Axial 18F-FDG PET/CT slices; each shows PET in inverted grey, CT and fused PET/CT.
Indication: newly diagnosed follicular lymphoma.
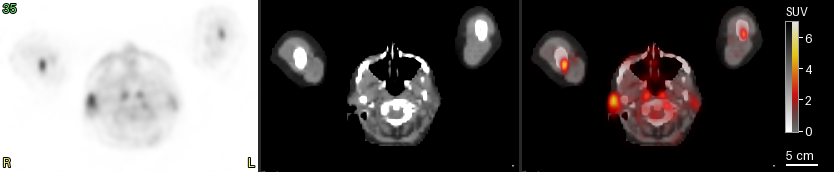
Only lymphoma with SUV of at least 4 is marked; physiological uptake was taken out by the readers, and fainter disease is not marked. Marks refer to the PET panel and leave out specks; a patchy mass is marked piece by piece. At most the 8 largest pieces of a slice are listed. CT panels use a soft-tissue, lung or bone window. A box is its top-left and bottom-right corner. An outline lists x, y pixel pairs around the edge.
Slice 35, neck: tumour on the right, box (90, 97), (95, 105), SUVmax 4.9.
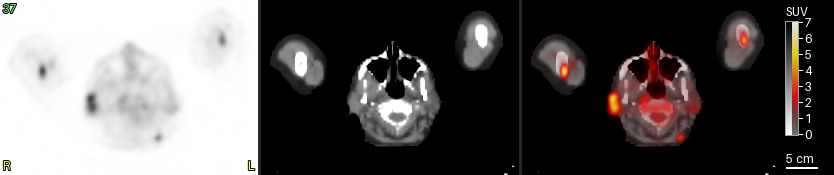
Slice 37, neck: tumour on the right, box (88, 95), (95, 110), SUVmax 5.4.
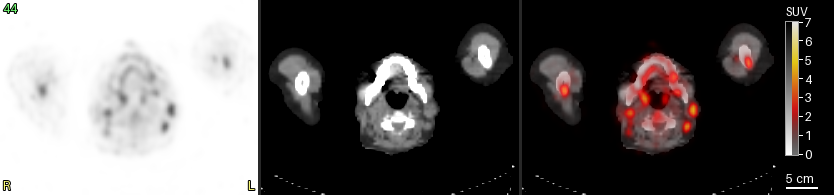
Slice 44, neck: tumour on the left, box (170, 108), (173, 112), SUVmax 4.5.
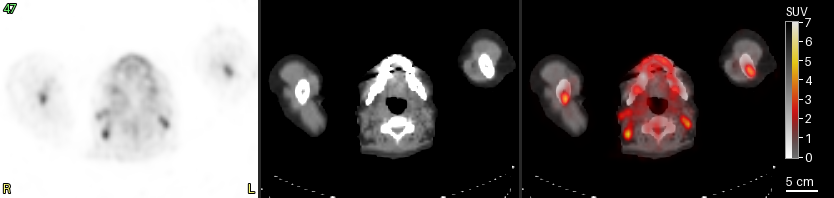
Slice 47, neck: tumour on the right, box (103, 130), (108, 138), SUVmax 5.0.
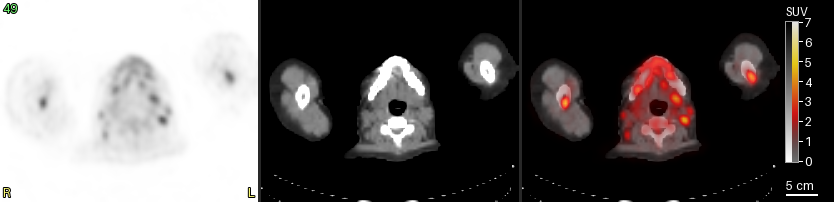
Slice 49, neck: tumour on the left, box (160, 117), (165, 122), SUVmax 4.5.
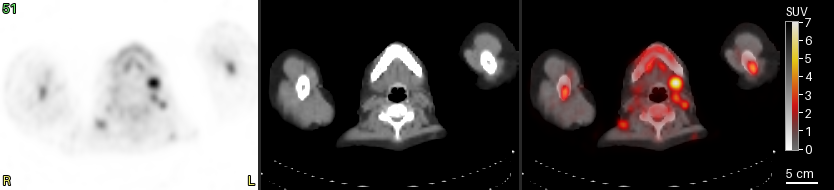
Slice 51, neck: tumour on the left, box (148, 77), (158, 88), SUVmax 7.1.
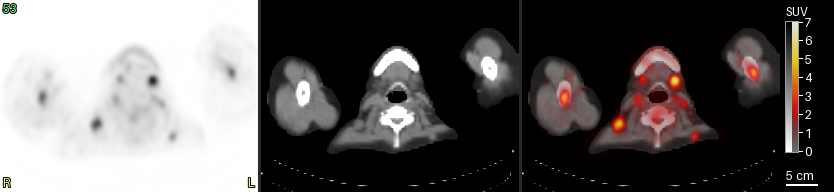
Slice 53, neck:
- On the right, box (93, 120), (100, 127), SUVmax 4.9
- On the left, box (150, 77), (158, 85), SUVmax 6.2
These slices show tumour at the level of the neck, on both sides; the highest SUV on them is 7.1.